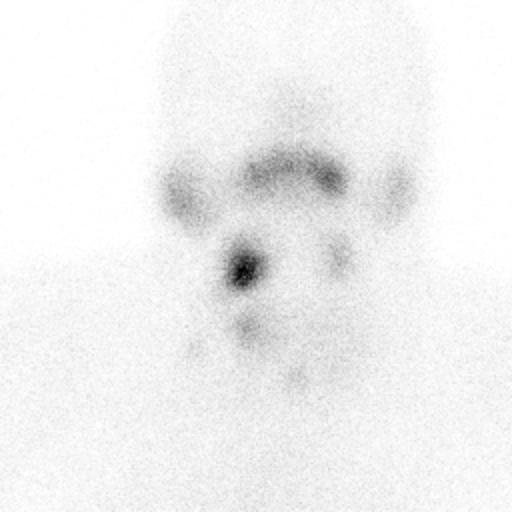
Anterior view.
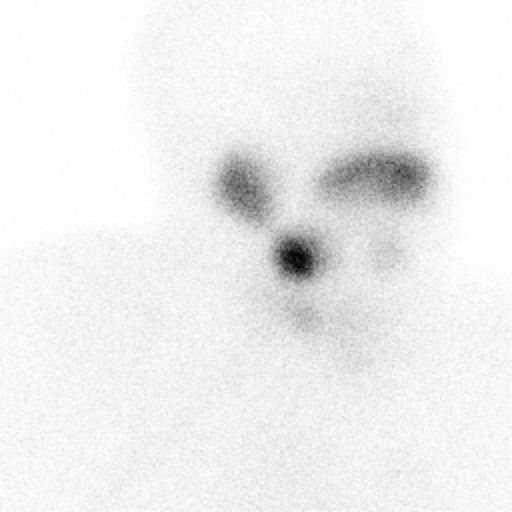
Right anterior oblique view.
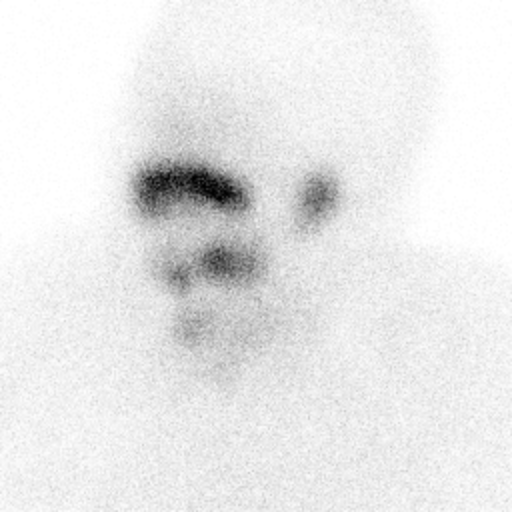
Left anterior oblique view.
Thyroid scan on a gamma camera (technetium-99m pertechnetate).
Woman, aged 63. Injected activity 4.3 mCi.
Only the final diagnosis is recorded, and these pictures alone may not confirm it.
Nuclear physician's diagnosis: multinodular goiter.